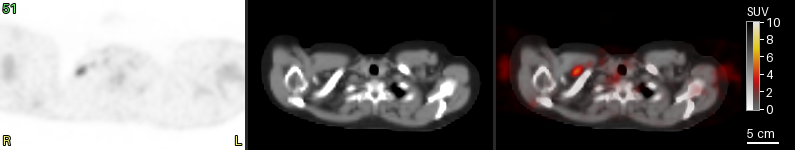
FDG PET/CT cross-sections from the top down: PET, CT and both together.
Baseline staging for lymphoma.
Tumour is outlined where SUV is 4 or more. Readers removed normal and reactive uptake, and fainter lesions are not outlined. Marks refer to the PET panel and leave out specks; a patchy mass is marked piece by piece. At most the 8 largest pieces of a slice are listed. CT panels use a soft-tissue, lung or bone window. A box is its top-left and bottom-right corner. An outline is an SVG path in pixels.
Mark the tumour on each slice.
Slice 51, lower neck and thoracic inlet: tumour on the right, box (77, 67), (85, 75), SUVmax 5.3.
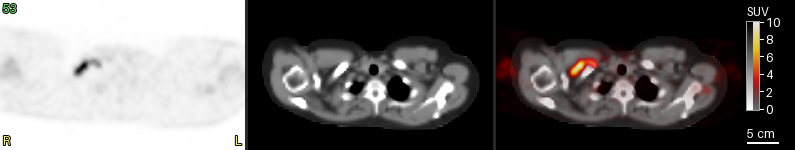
Slice 53, lower neck and thoracic inlet: tumour on the right, outline M83 60L75 68V75H82L91 63L100 67L97 60Z, SUVmax 11.0.
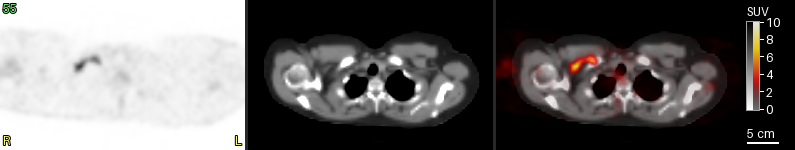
Slice 55, lower neck and thoracic inlet: tumour on the right, box (75, 60), (87, 72), SUVmax 7.6; on the right, box (90, 57), (100, 63), SUVmax 5.4.
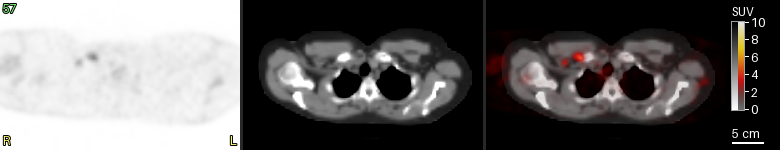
Slice 57, lower neck and thoracic inlet: tumour on the right, box (90, 55), (95, 60), SUVmax 4.6.
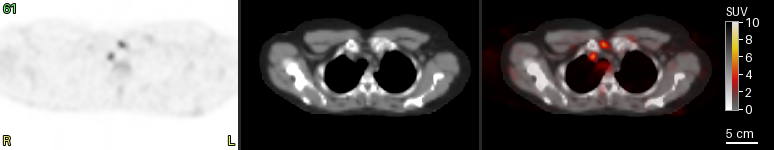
Slice 61, chest: tumour in the mediastinum, on the right, box (108, 55), (113, 60), SUVmax 5.6; near the midline, box (118, 42), (125, 48), SUVmax 5.9.
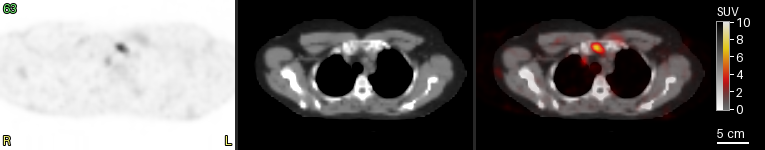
Slice 63, chest: tumour near the midline, box (117, 45), (127, 53), SUVmax 7.3.
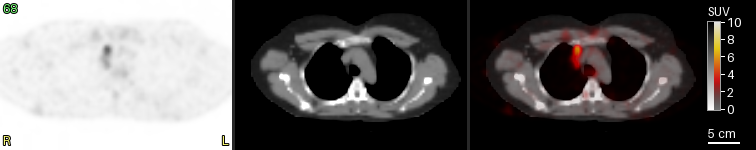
Slice 68, chest: tumour on the right, box (105, 45), (110, 55), SUVmax 6.0.
On these slices: tumour from the thoracic inlet to the chest, partly in the mediastinum, SUVmax 11.0.
Tissue diagnosis: Hodgkin lymphoma.